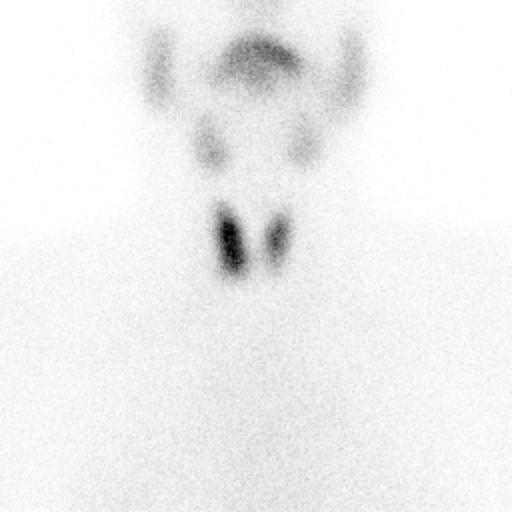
Anterior view.
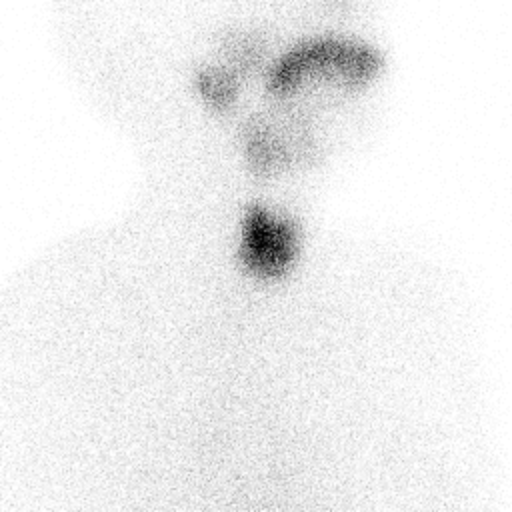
Right anterior oblique view.
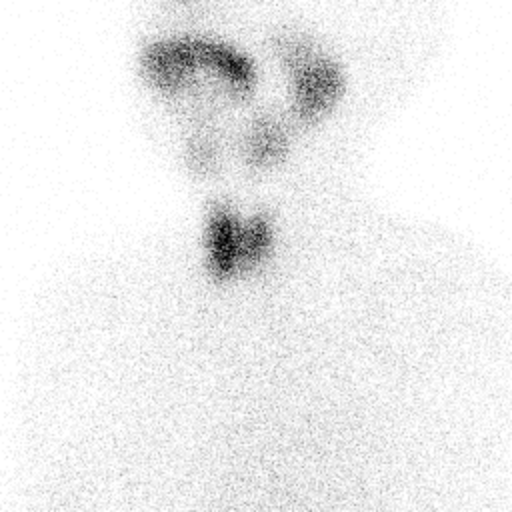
Left anterior oblique view.
Planar thyroid scintigraphy, 99mTc-pertechnetate.
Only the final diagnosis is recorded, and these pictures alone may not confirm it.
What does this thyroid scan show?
Diffuse goiter.